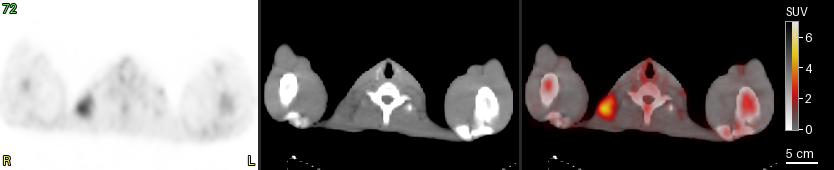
Axial 18F-FDG PET/CT slices; each shows PET in inverted grey, CT and fused PET/CT.
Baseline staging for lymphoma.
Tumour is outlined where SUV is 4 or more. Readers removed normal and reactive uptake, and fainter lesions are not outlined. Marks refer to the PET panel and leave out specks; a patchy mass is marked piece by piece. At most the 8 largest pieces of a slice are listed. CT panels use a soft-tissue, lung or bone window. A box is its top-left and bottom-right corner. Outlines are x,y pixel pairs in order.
Slice 72, neck: tumour on the right, box (78, 102), (88, 113), SUVmax 5.0.
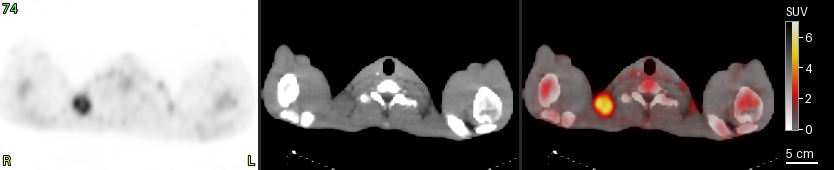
Slice 74, lower neck and thoracic inlet: tumour on the right, box (73, 97), (90, 115), SUVmax 6.1.
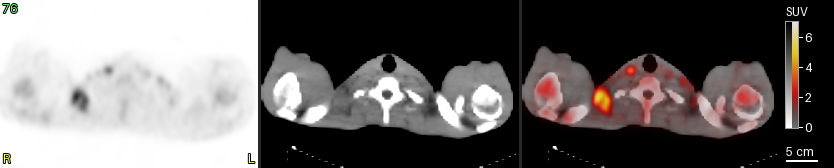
Slice 76, lower neck and thoracic inlet: tumour on the right, outline [76,89,72,104,81,101,82,102,79,107,84,109,89,99], SUVmax 6.0.
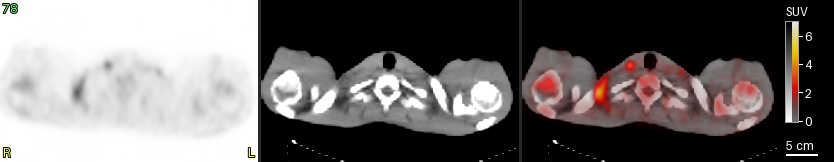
Slice 78, lower neck and thoracic inlet: tumour on the right, box (75, 90), (80, 95), SUVmax 4.4.
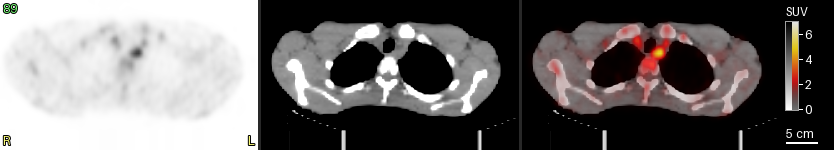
Slice 89, chest: tumour in the mediastinum, on the left, box (133, 50), (140, 57), SUVmax 5.2.
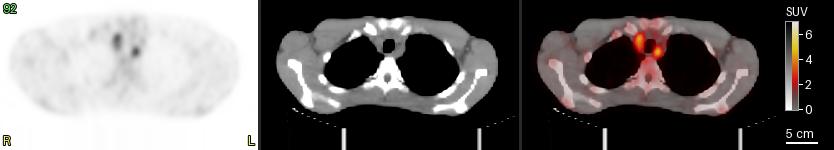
Slice 92, chest:
- On the right, box (115, 37), (120, 42), SUVmax 4.5
- In the mediastinum, on the left, box (133, 50), (138, 55), SUVmax 4.8
These slices show tumour from the neck to the chest, partly in the mediastinum, on both sides; the highest SUV on them is 6.1.
Tissue diagnosis: Hodgkin lymphoma.